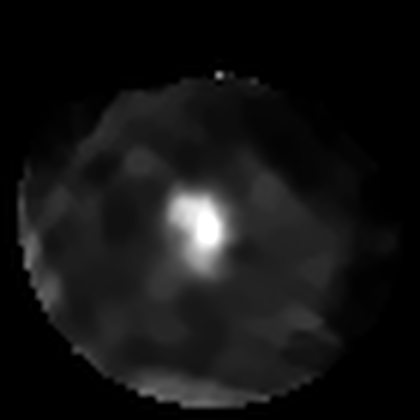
Cardiac SPECT, 99mTc-sestamibi at rest.
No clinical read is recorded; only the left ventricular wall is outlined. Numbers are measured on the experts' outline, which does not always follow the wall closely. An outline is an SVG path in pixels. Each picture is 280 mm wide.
The front of the chest is at the top and the patient's left on the right.
Transaxial slice 1 of 6, from the top down, 12 mm apart.
Wall outline M177 192H206L227 202V242L206 275L186 273L180 266L179 254L168 247V201Z.
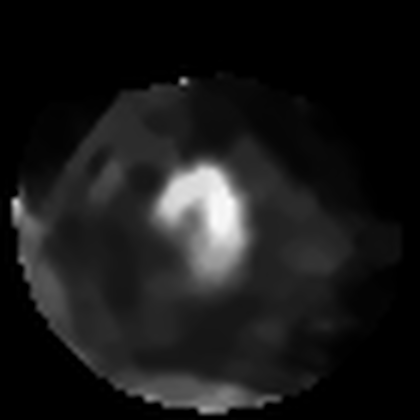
Slice 2.
Wall outline M201 162H212L225 169L245 201V248L237 263L218 281L188 280L185 236L159 227L150 218L170 174L177 168H194Z.
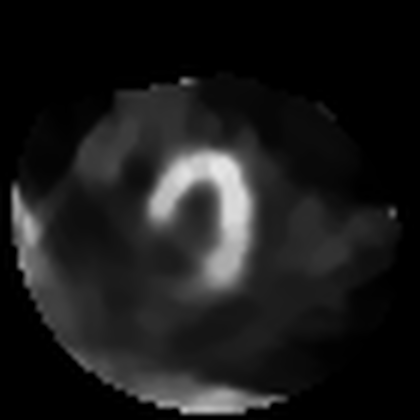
Slice 3.
Wall outline M183 150H224L245 165V182L251 189V242L245 249V266L230 287H202L198 283V261L216 242V195L209 187H192L175 204L173 218L164 227L150 223V195L164 168Z.
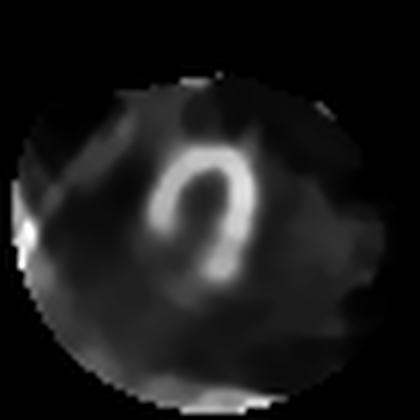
Slice 4.
Wall outline M183 144H230L245 152L257 171V218L239 255V272L230 281H207L198 272L204 244L215 237L216 225L228 206V183L218 173H201L187 186L171 232L154 233L150 229V195L156 188V177Z.
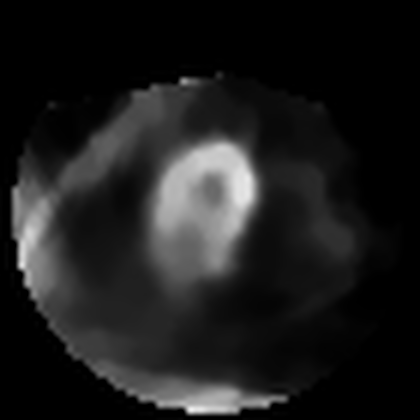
Slice 5.
Wall outline M213 138H224L249 156L257 171V200L239 236L227 249V260L215 273L172 275L156 254V231L150 224L156 177L180 152Z.
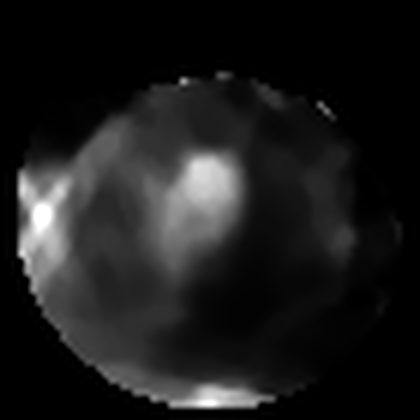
Slice 6.
Wall outline M195 150H212L237 168L239 212L225 238L200 251H183L173 236L162 229V195Z.
Volume of the experts' 3D outline of the wall: 233 mL.